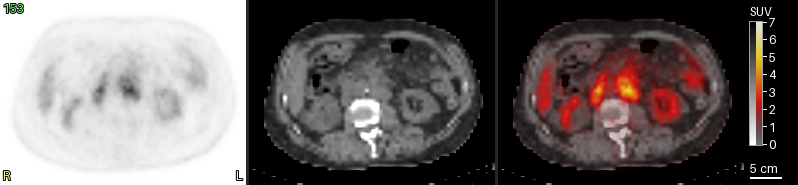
FDG PET/CT cross-sections from the top down: PET, CT and both together.
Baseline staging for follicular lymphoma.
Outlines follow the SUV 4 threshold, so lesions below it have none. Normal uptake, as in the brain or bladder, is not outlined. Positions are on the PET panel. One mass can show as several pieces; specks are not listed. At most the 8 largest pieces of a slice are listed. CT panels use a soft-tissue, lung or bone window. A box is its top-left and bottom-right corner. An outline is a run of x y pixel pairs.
Slice 153, abdomen:
- On the right, box (96, 86), (103, 93), SUVmax 5.0
- On the left, box (123, 86), (137, 96), SUVmax 5.6
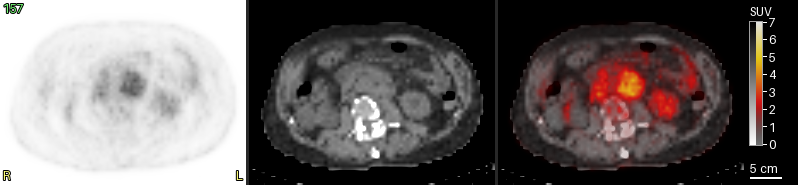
Slice 157, abdomen: tumour on the left, outline 135 78 128 88 123 82 123 92 131 96 138 95 134 91 138 88 133 83 136 79, SUVmax 4.7.
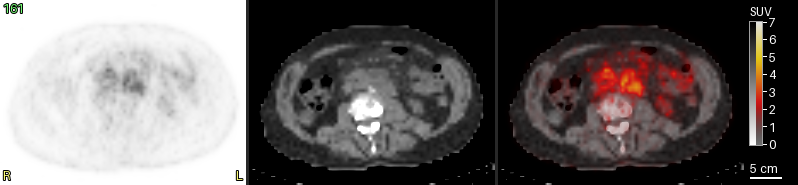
Slice 161, abdomen: tumour near the midline, box (123, 79), (130, 86), SUVmax 4.3.
On these slices: tumour at the level of the abdomen, on both sides, SUVmax 5.6.